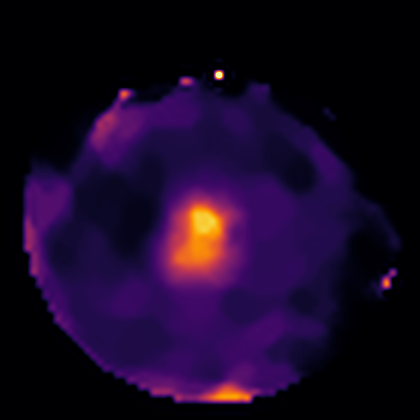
Tc-99m MIBI myocardial perfusion SPECT at rest, CZT camera.
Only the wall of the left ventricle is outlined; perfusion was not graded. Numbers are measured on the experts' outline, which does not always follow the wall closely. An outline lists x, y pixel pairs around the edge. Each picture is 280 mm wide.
The front of the chest is at the top and the patient's left on the right.
Transaxial slice 1 of 7, from the top down, 12 mm apart.
Wall outline [195, 198, 206, 198, 227, 213, 227, 254, 220, 267, 206, 275, 177, 275, 168, 266, 168, 243, 174, 236, 174, 219].
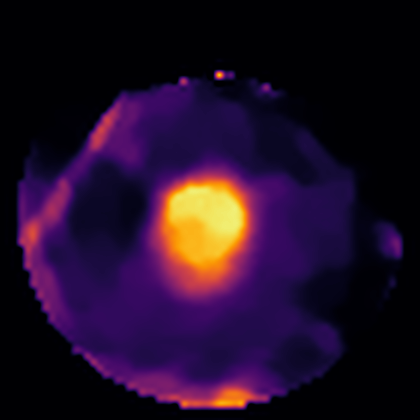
Slice 2.
Wall outline [195, 174, 224, 174, 251, 195, 251, 236, 239, 255, 239, 266, 221, 285, 206, 293, 186, 291, 170, 275, 156, 248, 156, 213, 162, 206, 162, 195, 177, 180, 188, 180].
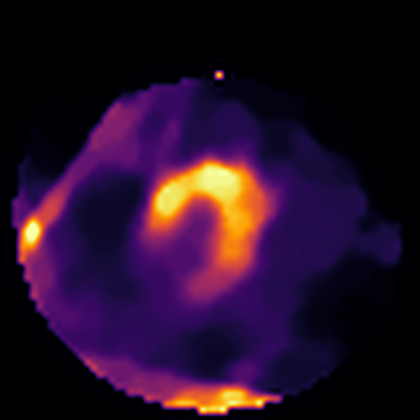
Slice 3.
Wall outline [207, 156, 219, 162, 242, 162, 269, 195, 269, 212, 257, 231, 251, 260, 218, 287, 202, 287, 198, 283, 210, 266, 210, 231, 216, 219, 209, 211, 195, 209, 170, 233, 153, 233, 144, 224, 150, 212, 150, 195, 158, 180].
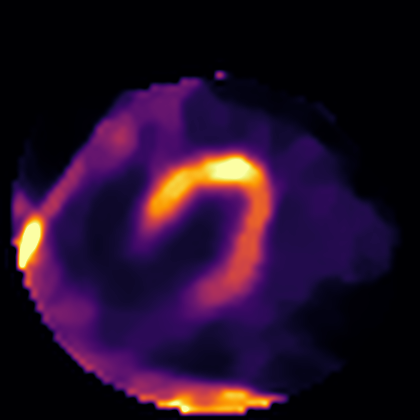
Slice 4.
Wall outline [225, 150, 242, 150, 262, 164, 269, 177, 269, 218, 263, 225, 257, 260, 249, 275, 230, 293, 208, 299, 204, 295, 205, 284, 226, 269, 234, 254, 234, 237, 246, 218, 245, 194, 195, 191, 181, 204, 177, 214, 158, 227, 145, 225, 144, 201, 152, 186, 171, 168, 201, 156, 218, 156].
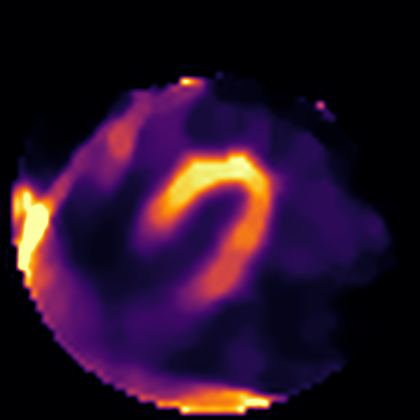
Slice 5.
Wall outline [231, 150, 251, 152, 275, 183, 275, 194, 269, 201, 263, 236, 245, 261, 239, 278, 224, 293, 207, 299, 198, 290, 198, 279, 216, 260, 228, 231, 246, 206, 246, 195, 236, 185, 207, 191, 170, 227, 151, 225, 150, 201, 189, 156, 224, 156].
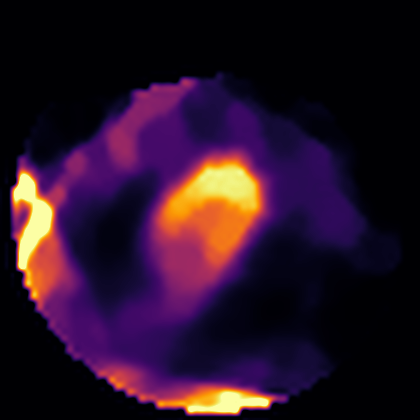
Slice 6.
Wall outline [207, 156, 245, 158, 263, 183, 263, 212, 243, 245, 209, 279, 195, 281, 182, 269, 169, 267, 168, 249, 156, 236, 156, 213, 169, 188, 179, 184].
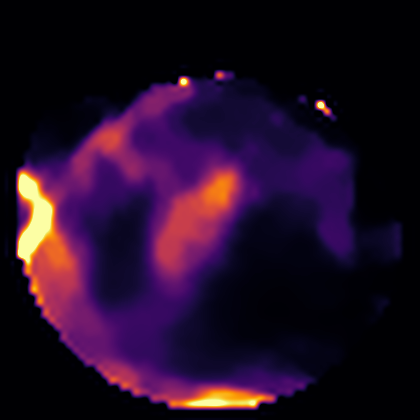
Slice 7.
Wall outline [219, 168, 230, 168, 239, 177, 233, 206, 209, 237, 186, 242, 177, 268, 164, 268, 156, 254, 156, 243, 168, 224, 168, 213, 175, 200, 197, 190].
Outlined in 3D, the left ventricular wall measures 268 mL.